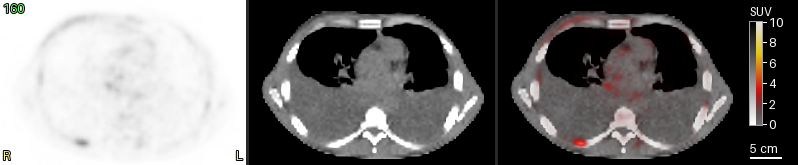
Axial 18F-FDG PET/CT slices; each shows PET in inverted grey, CT and fused PET/CT.
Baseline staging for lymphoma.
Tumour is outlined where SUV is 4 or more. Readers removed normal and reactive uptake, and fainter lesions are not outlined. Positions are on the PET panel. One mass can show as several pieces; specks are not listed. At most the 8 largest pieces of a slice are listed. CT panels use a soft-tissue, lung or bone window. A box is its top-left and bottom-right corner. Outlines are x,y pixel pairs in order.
Slice 160, chest: tumour on the right, box (79, 142), (86, 145), SUVmax 4.5.
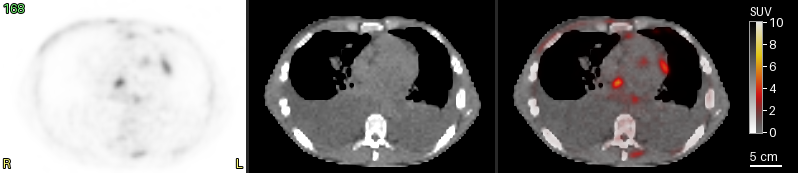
Slice 168, diaphragm:
- Near the midline, box (117, 79), (124, 87), SUVmax 5.7
- On the left, box (165, 64), (170, 71), SUVmax 4.5
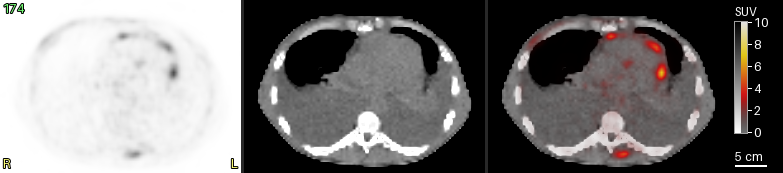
Slice 174, diaphragm:
- On the left, box (132, 153), (139, 155), SUVmax 4.7
- On the left, box (165, 46), (170, 51), SUVmax 4.8
- On the left, box (170, 66), (178, 79), SUVmax 7.0
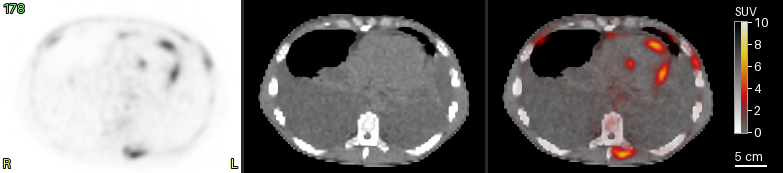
Slice 178, diaphragm:
- On the left, box (124, 150), (144, 158), SUVmax 6.9
- On the left, box (160, 41), (175, 51), SUVmax 6.6
- On the left, box (170, 66), (178, 81), SUVmax 6.5
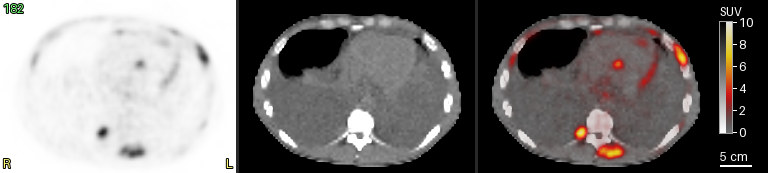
Slice 182, diaphragm:
- On the right, box (96, 127), (109, 137), SUVmax 9.0
- On the left, box (122, 148), (145, 158), SUVmax 7.8
- On the left, box (198, 46), (208, 64), SUVmax 8.1
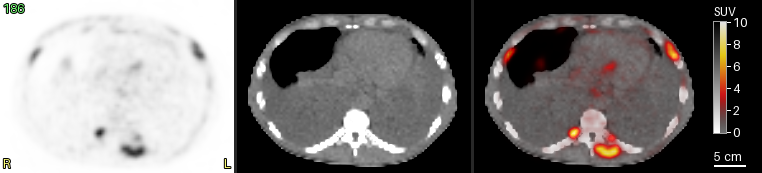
Slice 186, diaphragm:
- On the right, box (31, 51), (38, 59), SUVmax 5.7
- On the right, box (94, 127), (104, 137), SUVmax 8.5
- On the left, box (122, 145), (145, 158), SUVmax 8.3
- On the left, box (193, 43), (203, 59), SUVmax 6.9
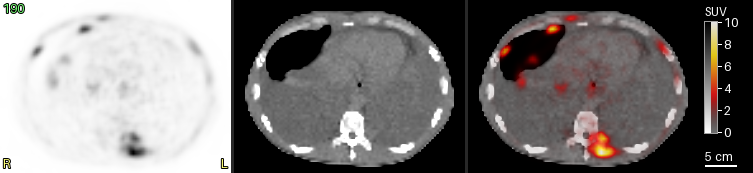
Slice 190, diaphragm:
- On the right, box (33, 48), (41, 56), SUVmax 6.5
- On the right, box (79, 25), (91, 33), SUVmax 7.8
- On the left, outline [134,132,129,136,129,144,124,148,130,158,139,158,147,150,137,146,140,138], SUVmax 10.1
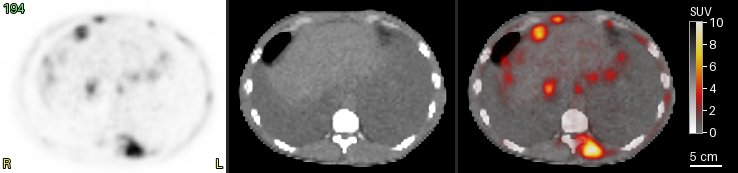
Slice 194, diaphragm:
- In the liver, box (76, 25), (86, 40), SUVmax 7.1
- On the right, box (86, 84), (94, 94), SUVmax 5.7
- On the right, box (94, 15), (104, 23), SUVmax 6.7
- On the left, box (124, 137), (145, 158), SUVmax 10.3
On these slices: tumour from the chest to the diaphragm, on both sides, SUVmax 10.3.
Tissue diagnosis: diffuse large B-cell lymphoma.